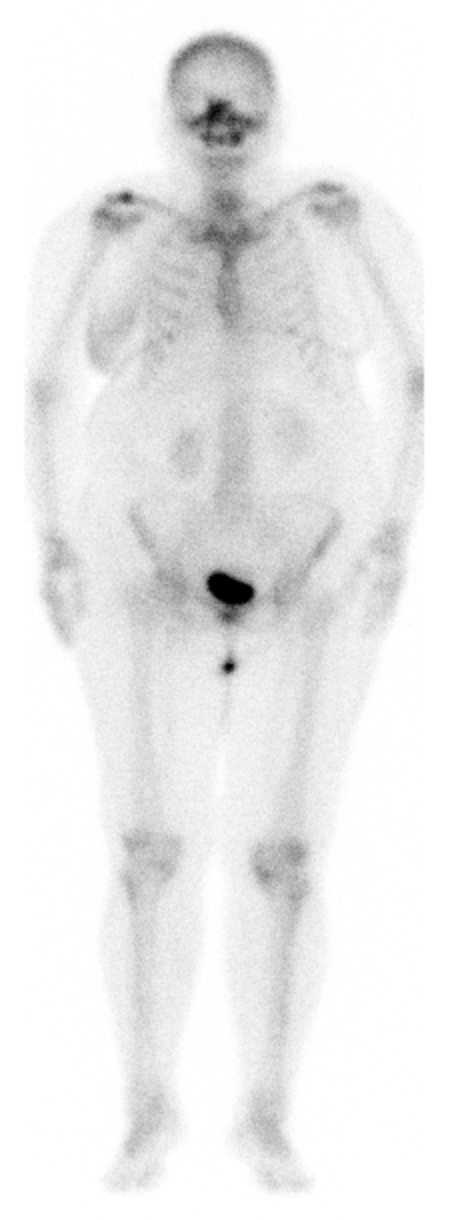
Anterior.
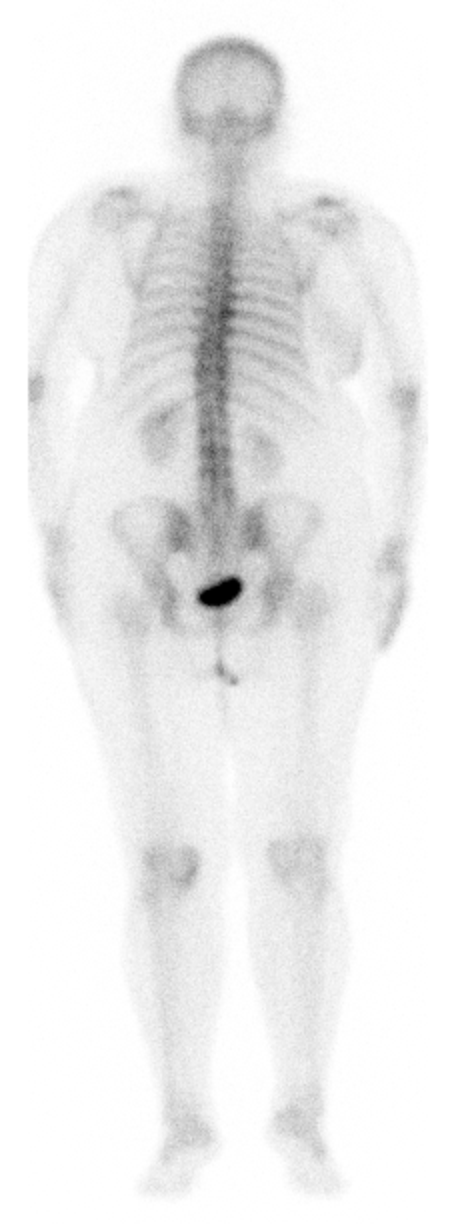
Posterior.
Whole-body Tc-99m MDP bone scan.
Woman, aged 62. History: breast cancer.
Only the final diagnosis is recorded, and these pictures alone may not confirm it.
Impression: no bone metastases.